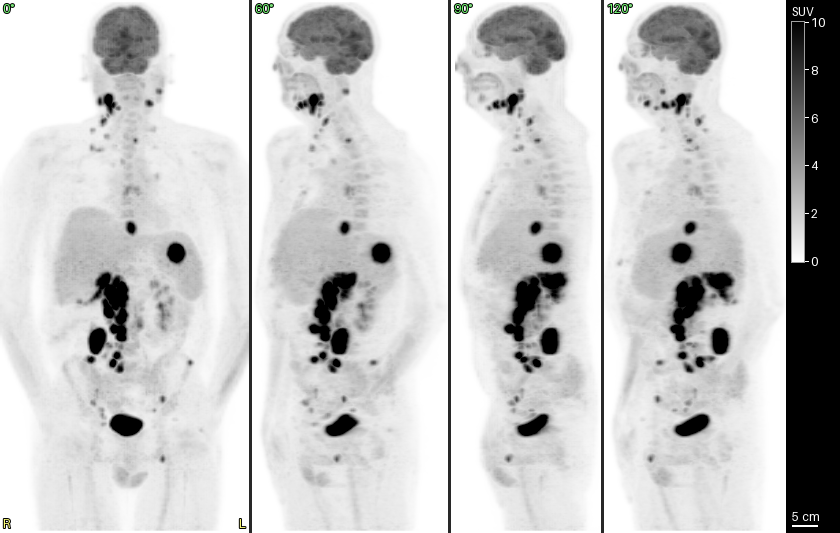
18F-FDG PET projections (MIP), front view first, scale to SUV 10.
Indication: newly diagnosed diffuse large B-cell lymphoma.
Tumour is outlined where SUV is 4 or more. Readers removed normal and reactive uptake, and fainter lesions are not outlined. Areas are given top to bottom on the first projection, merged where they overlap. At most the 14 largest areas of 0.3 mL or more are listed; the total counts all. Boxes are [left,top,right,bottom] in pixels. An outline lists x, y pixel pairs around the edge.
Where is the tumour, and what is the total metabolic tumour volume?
1. Box [156,89,161,94]: at the level of the neck, on the left, 0.9 mL, SUVmax 7.5.
2. Outline [107, 91, 103, 97, 99, 96, 99, 105, 105, 105, 112, 116, 114, 110, 120, 110, 120, 106]: at the level of the neck, on the right, 19 mL, SUVmax 17.6.
3. Box [145,100,153,107]: at the level of the neck, on the left, 2.1 mL, SUVmax 10.0.
4. Box [101,117,107,127]: from the neck to the thoracic inlet, on the right, 1.5 mL, SUVmax 8.8.
5. Box [134,138,137,143]: at the level of the lower neck and thoracic inlet, on the left, 0.6 mL, SUVmax 7.8.
6. Box [126,222,137,236]: at the level of the diaphragm, near the midline, 9.6 mL, SUVmax 14.3.
7. Outline [173, 241, 167, 246, 167, 259, 180, 266, 186, 259, 186, 248]: in the spleen, 48 mL, SUVmax 20.5.
8. Outline [104, 271, 99, 272, 93, 282, 96, 292, 88, 302, 101, 300, 104, 318, 109, 324, 109, 332, 120, 344, 118, 349, 123, 349, 123, 344, 129, 339, 126, 323, 129, 321, 129, 312, 126, 310, 129, 308, 129, 286, 123, 281, 122, 275, 115, 274, 113, 276, 112, 272]: at the level of the abdomen, on the right, 222 mL, SUVmax 23.3.
9. Outline [96, 328, 90, 330, 88, 336, 88, 347, 93, 355, 85, 359, 88, 364, 96, 362, 93, 357, 101, 354, 107, 344, 107, 332, 104, 328]: from the abdomen to the pelvis, on the right, 51 mL, SUVmax 19.1.
10. Box [109,351,123,374]: from the abdomen to the pelvis, on the right, 14 mL, SUVmax 21.4.
11. Box [189,361,192,365]: at the level of the pelvis, on the left, 0.7 mL, SUVmax 8.2.
12. Box [161,395,164,403]: at the level of the pelvis, on the left, 0.5 mL, SUVmax 8.1.
TMTV 371 mL, highest SUV 23.3. Tumour above and below the diaphragm.